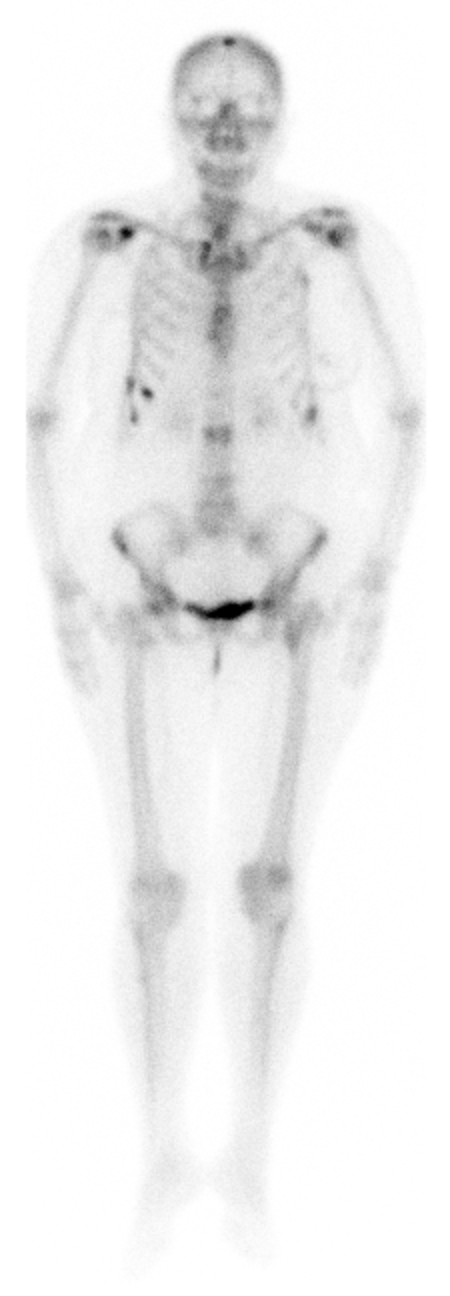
Anterior.
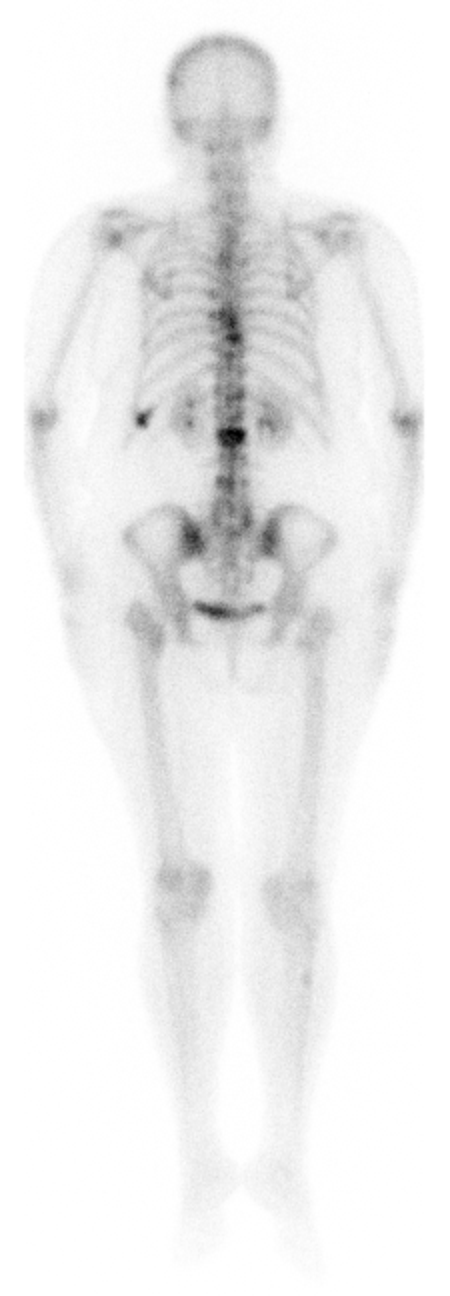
Posterior.
Planar whole-body bone scan, 99mTc-MDP.
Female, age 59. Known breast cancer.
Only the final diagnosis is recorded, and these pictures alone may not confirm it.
{"views": ["anterior", "posterior"], "diagnosis": "bone metastases"}